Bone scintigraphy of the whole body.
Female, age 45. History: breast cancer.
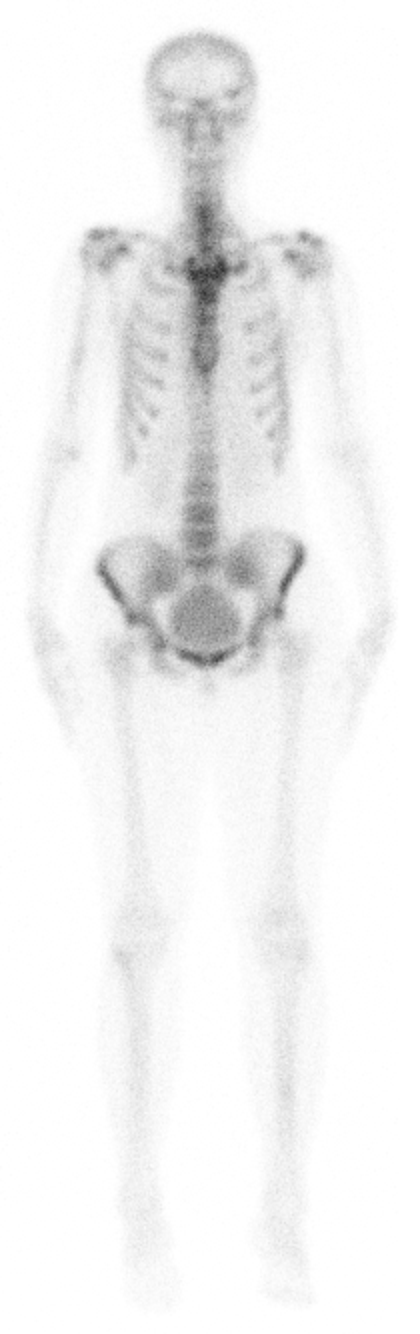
Anterior view.
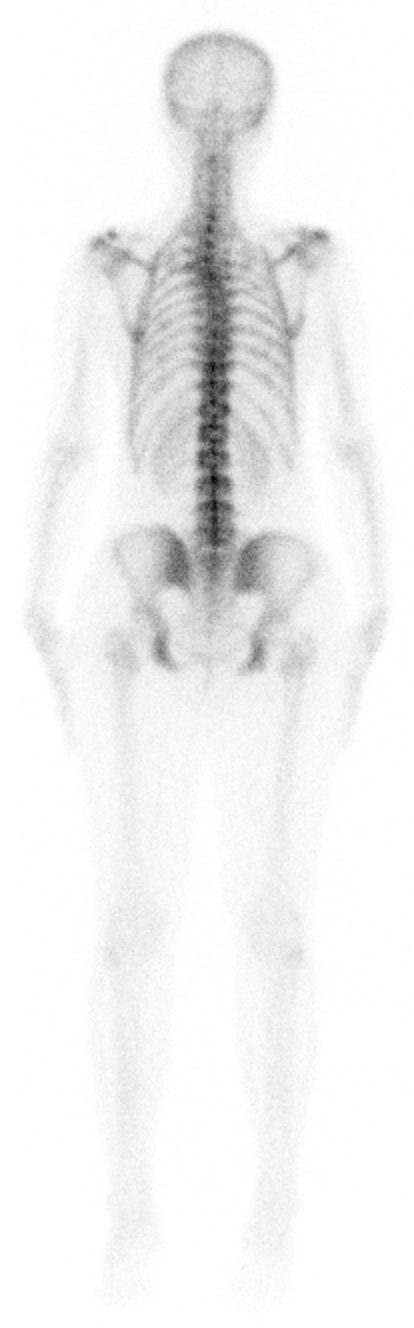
Posterior view.
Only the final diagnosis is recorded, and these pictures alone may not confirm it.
{"views": ["anterior", "posterior"], "diagnosis": "no bone metastases"}